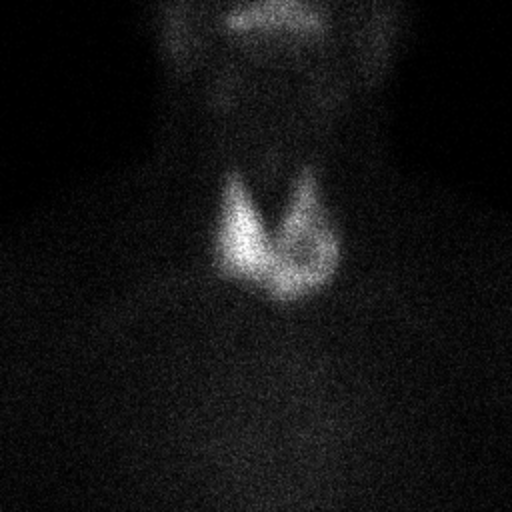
Anterior.
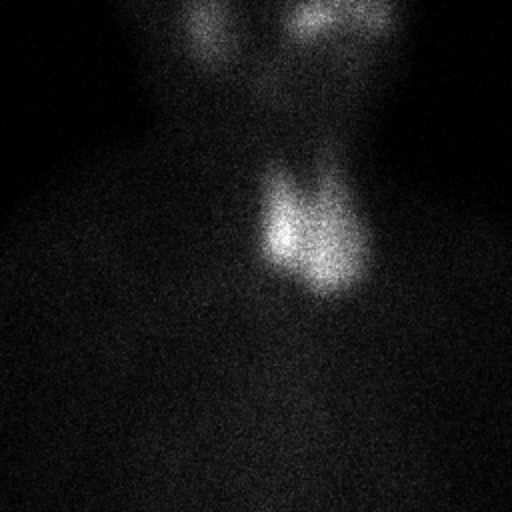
RAO.
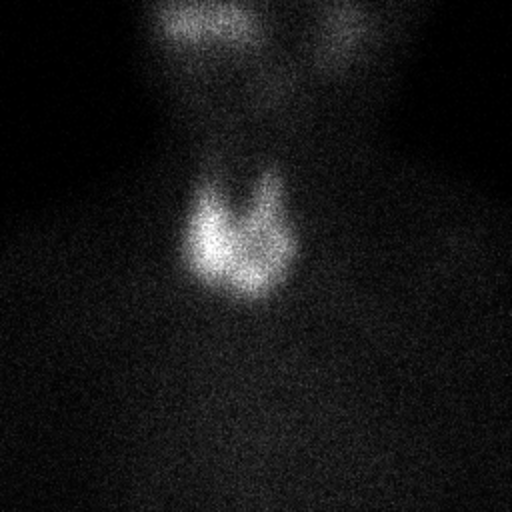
LAO.
Thyroid scintigraphy with Tc-99m pertechnetate.
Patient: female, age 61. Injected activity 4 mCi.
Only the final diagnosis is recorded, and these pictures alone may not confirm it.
Nuclear physician's diagnosis: multinodular goiter.